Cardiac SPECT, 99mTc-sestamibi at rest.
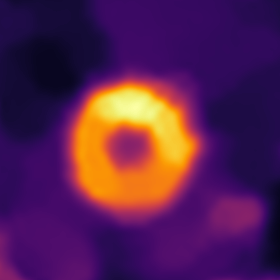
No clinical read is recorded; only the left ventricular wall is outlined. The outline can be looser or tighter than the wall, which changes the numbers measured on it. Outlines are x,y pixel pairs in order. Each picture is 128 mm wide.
On short-axis slices the anterior wall is at the top and the septum on the left; the apex points right on the vertical and up on the horizontal long axis.
Short axis, apical third.
Wall outline [132,72,168,81,185,93,190,118,203,131,206,149,191,185,170,206,92,206,75,192,63,174,66,130,74,110,93,85,118,80].
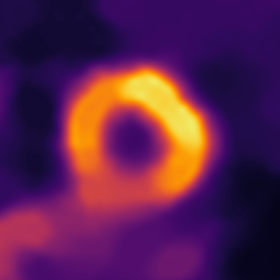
Short axis, mid-ventricle.
Wall outline [144,60,159,63,182,78,186,89,212,118,217,153,201,185,169,210,95,210,77,196,68,180,69,161,63,153,65,100,93,69,132,66]; cavity [134,118,148,124,153,145,152,154,139,165,128,164,113,152,116,126].
Mean counts as a share of the ventricle's peak: anterior wall 71%, lateral wall 70%, inferior wall 50% and septum 62%.
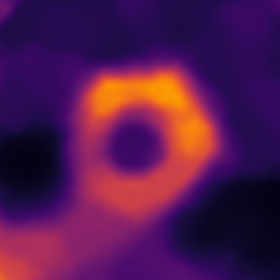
Short axis, basal third.
Wall outline [158,61,175,62,187,71,206,99,217,127,217,156,199,180,163,212,105,213,86,186,74,119,81,86,103,70,145,70]; cavity [133,118,161,138,160,156,147,169,117,168,102,156,112,128].
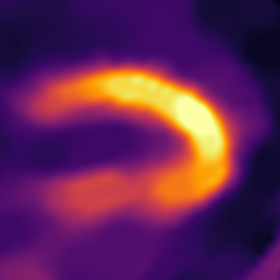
Vertical long-axis slice.
Wall outline [118,60,133,64,154,61,170,73,193,79,232,111,241,144,234,179,221,194,147,215,134,211,107,215,96,210,66,218,40,203,38,193,46,179,101,164,123,168,166,152,160,133,149,131,121,114,92,121,67,118,39,124,23,110,25,98,39,82].
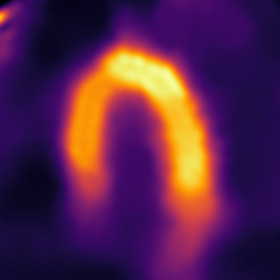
Horizontal long axis.
Wall outline [122,33,138,36,144,43,154,45,165,59,179,64,205,102,206,120,215,133,214,147,221,174,218,200,222,211,201,248,184,264,176,263,166,248,170,224,160,206,162,182,156,170,157,158,147,141,148,128,133,107,125,107,120,114,105,196,97,204,90,208,82,204,70,185,72,174,62,157,64,146,59,135,68,83,93,64,103,47].
Volume of the experts' 3D outline of the wall: 259 mL.